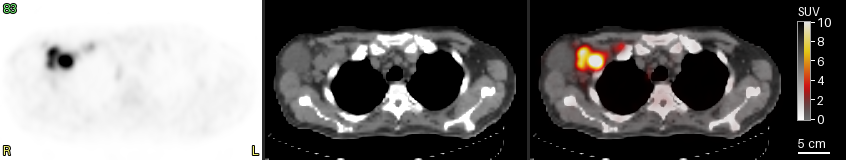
FDG PET/CT cross-sections from the top down: PET, CT and both together.
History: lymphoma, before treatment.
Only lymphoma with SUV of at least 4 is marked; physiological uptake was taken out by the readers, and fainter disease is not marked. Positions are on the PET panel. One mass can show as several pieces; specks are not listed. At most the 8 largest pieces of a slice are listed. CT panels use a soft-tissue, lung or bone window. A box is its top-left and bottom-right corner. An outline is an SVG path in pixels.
Slice 83, chest: tumour in the axilla, on the right, outline M51 47L47 51V66L50 70L61 68L69 70L75 64V56L71 52H64L59 47Z, SUVmax 14.4.
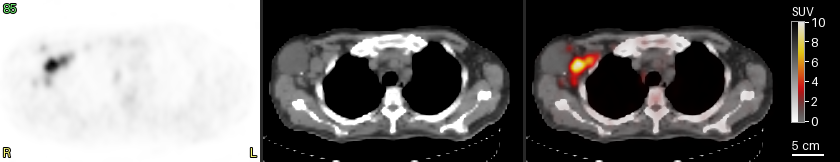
Slice 85, chest: tumour in the axilla, on the right, box (45, 57), (68, 75), SUVmax 9.9.
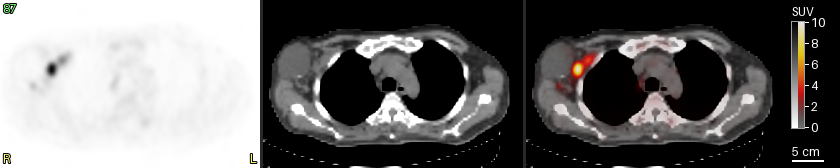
Slice 87, chest: tumour in the axilla, on the right, box (47, 63), (58, 75), SUVmax 10.1; on the right, box (60, 58), (65, 63), SUVmax 4.5.
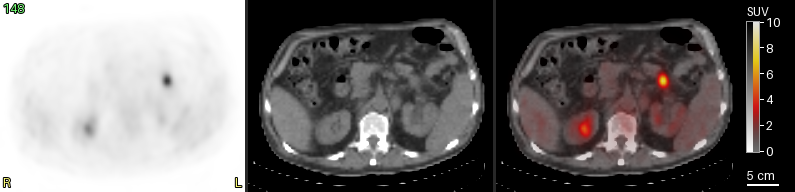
Slice 148, abdomen: tumour on the left, box (162, 75), (173, 87), SUVmax 8.1.
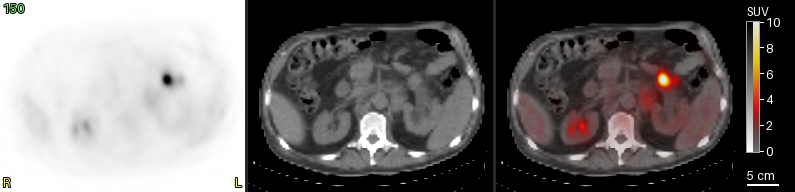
Slice 150, abdomen: tumour on the left, box (162, 72), (175, 87), SUVmax 12.5.
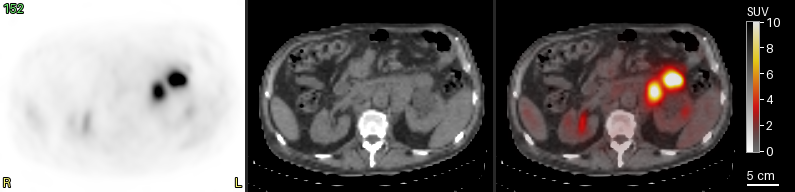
Slice 152, abdomen: tumour on the left, outline M173 66L163 80L153 82L150 97L153 102H162L168 96L169 88L171 90H182L188 86V76Z, SUVmax 16.3.
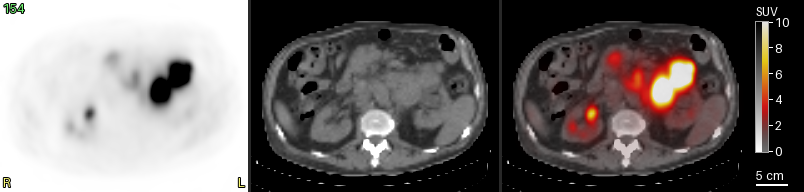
Slice 154, abdomen: tumour on the right, box (85, 107), (95, 122), SUVmax 8.2; on the left, box (133, 72), (140, 87), SUVmax 5.0; on the left, outline M176 57L165 66L162 72H156L153 75L148 85V102L156 110H164L168 107L177 92H183L193 82V63L190 60H182Z, SUVmax 21.5.
These slices show tumour from the chest to the abdomen, partly in the axilla, on both sides; the highest SUV on them is 21.5.
Histology: DLBCL (diffuse large B-cell lymphoma).